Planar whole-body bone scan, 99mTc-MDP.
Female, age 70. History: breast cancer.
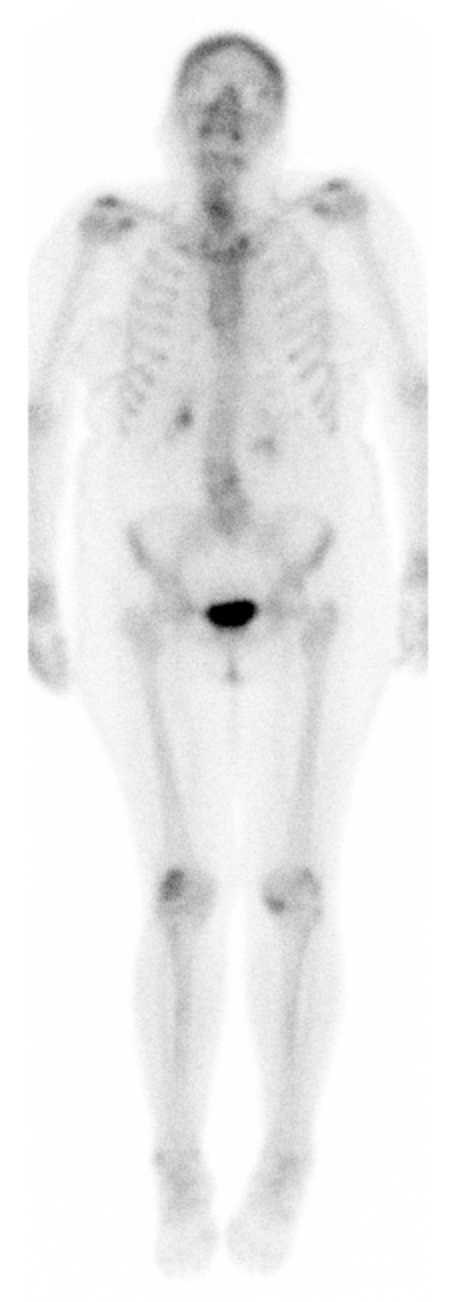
Anterior projection.
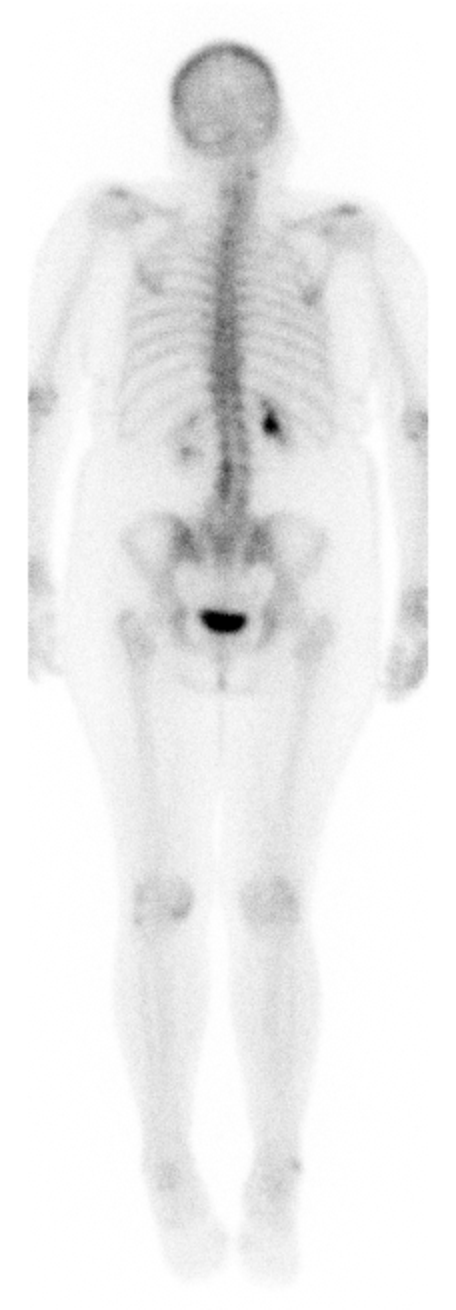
Posterior projection.
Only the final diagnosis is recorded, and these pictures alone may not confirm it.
Diagnosis: no bone metastases.